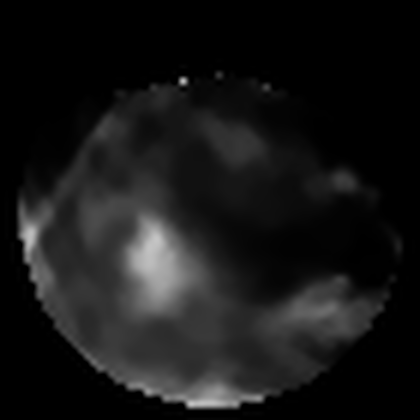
Tc-99m MIBI myocardial perfusion SPECT, CZT camera.
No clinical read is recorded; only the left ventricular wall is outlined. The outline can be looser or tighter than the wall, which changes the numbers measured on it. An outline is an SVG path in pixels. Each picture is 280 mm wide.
The front of the chest is at the top and the patient's left on the right.
Transaxial slice 1 of 6, from the top down, 12 mm apart.
Wall outline M147 222H164L171 228L195 271L187 277L189 286L184 291L175 289L172 303L160 309L152 305L148 294L134 281L132 267L126 260V249Z.
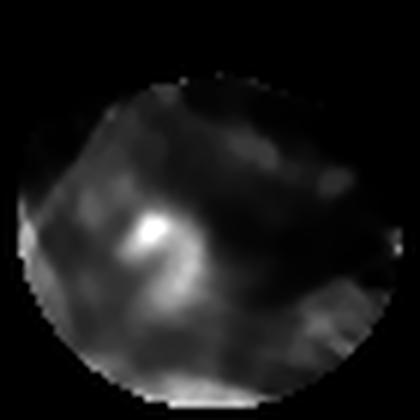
Slice 2.
Wall outline M147 204H164L185 218L203 237V248L209 255V278L203 290L176 311L162 309L150 290V279L160 265L154 259L130 263L122 250L132 219Z.
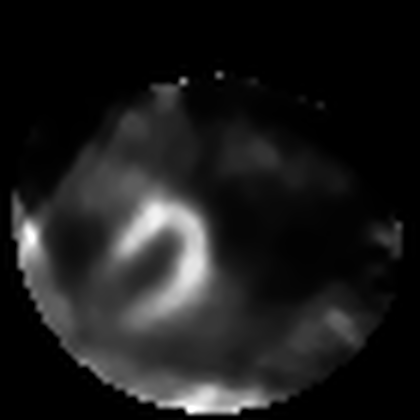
Slice 3.
Wall outline M147 192H164L188 204L209 231V290L201 304L189 305L170 317L146 316L140 301L149 298L168 278L180 248L178 240L165 233L134 257H118L114 253V243L126 219Z.
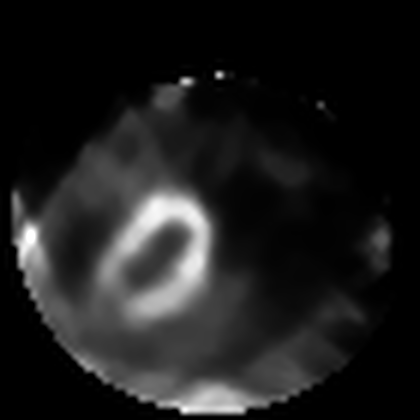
Slice 4.
Wall outline M148 186H176L203 207L209 219V284L191 303L164 317H130L126 313L128 300L141 288L161 280L190 238L182 227H165L143 255L122 264L110 281L103 279L102 255Z.
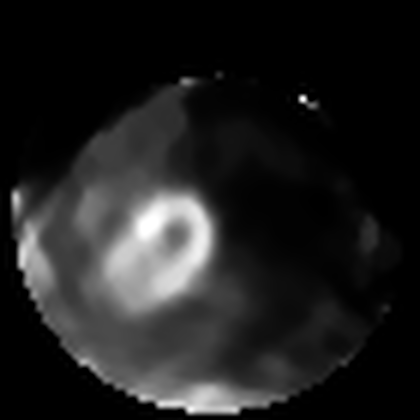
Slice 5.
Wall outline M159 186L194 192L201 198L215 225V254L203 284L194 293L152 311H129L102 289V255L115 230L125 225L128 210Z.
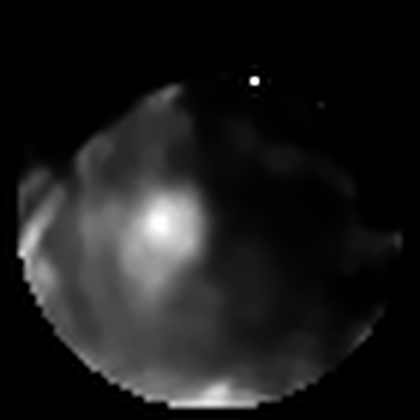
Slice 6.
Wall outline M159 186H176L195 198L203 213V242L196 255L169 276L161 291L147 293L137 278L120 266V231L140 198Z.
Outlined in 3D, the left ventricular wall measures 225 mL.